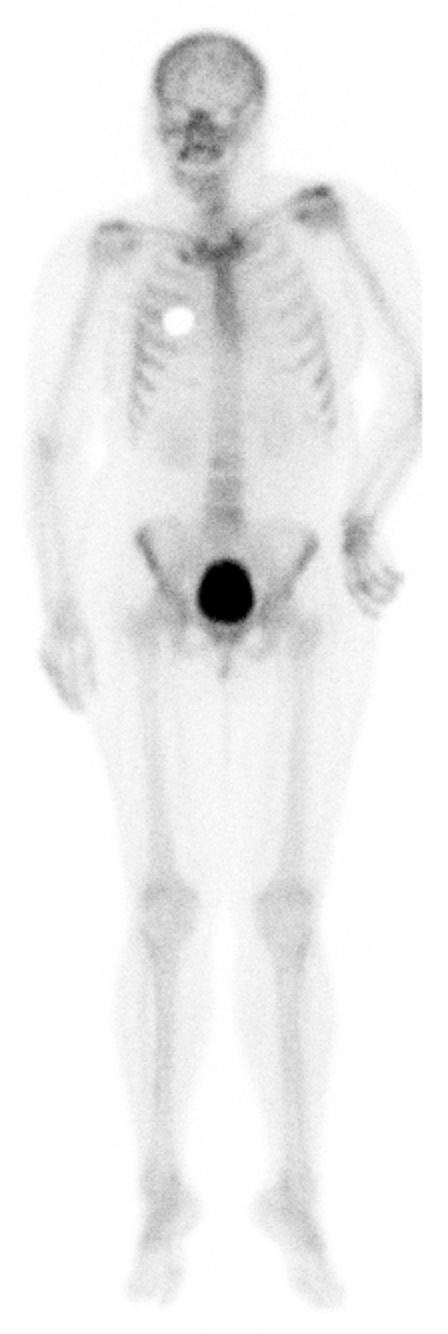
Anterior.
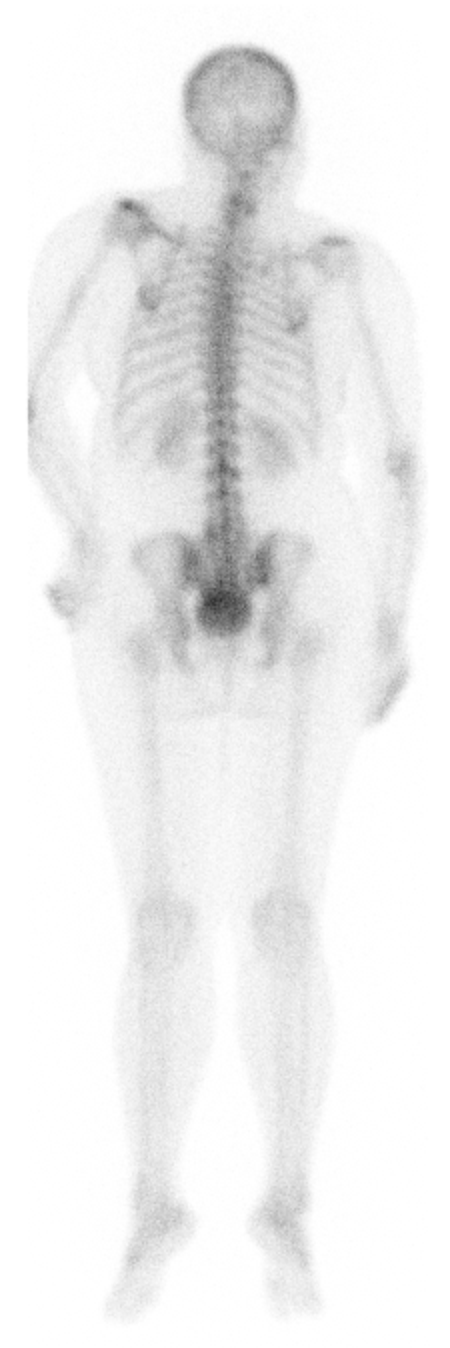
Posterior.
Planar whole-body bone scan, 99mTc-MDP.
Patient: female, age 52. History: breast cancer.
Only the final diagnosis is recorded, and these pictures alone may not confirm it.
Nuclear physician's diagnosis: no bone metastases.